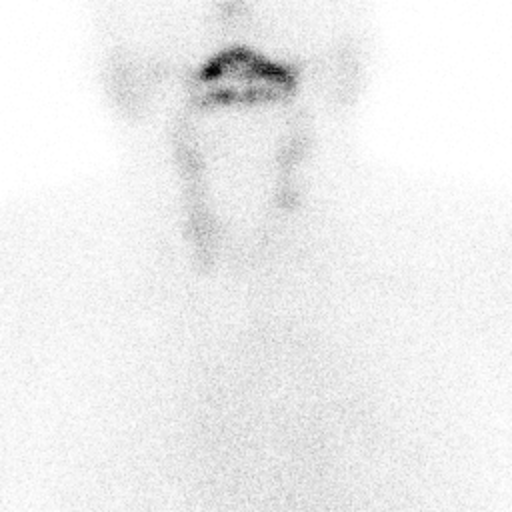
Anterior.
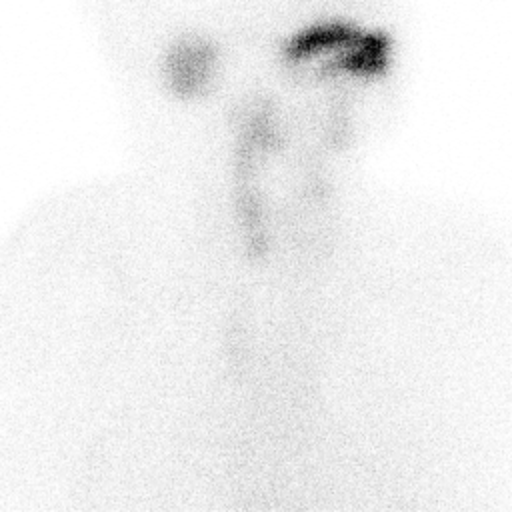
RAO.
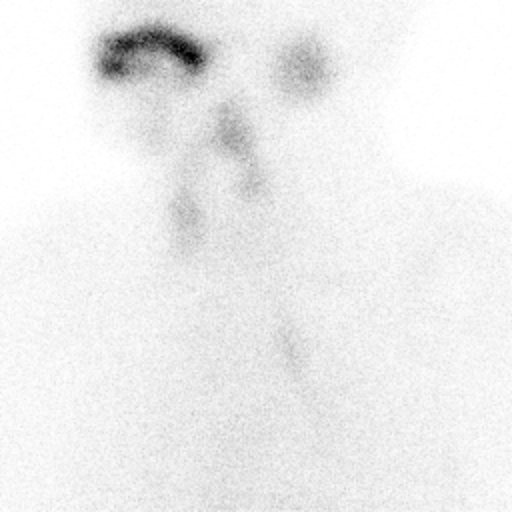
LAO.
Tc-99m pertechnetate thyroid scan.
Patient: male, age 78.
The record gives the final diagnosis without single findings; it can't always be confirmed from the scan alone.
Nuclear physician's diagnosis: multinodular goiter.